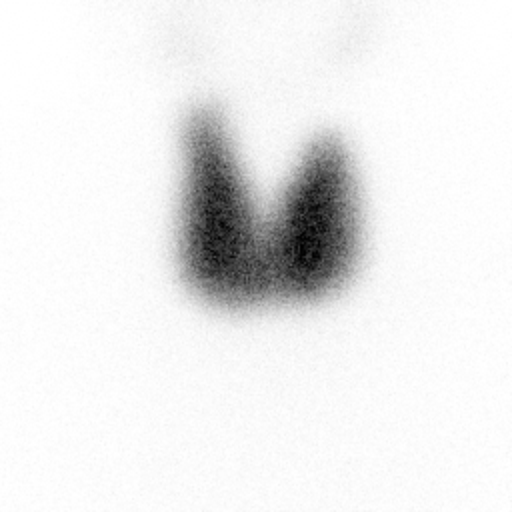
Thyroid scan on a gamma camera (technetium-99m pertechnetate).
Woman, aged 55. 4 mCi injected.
Anterior view.
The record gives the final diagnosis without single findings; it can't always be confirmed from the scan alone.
Diagnosis: diffuse goiter.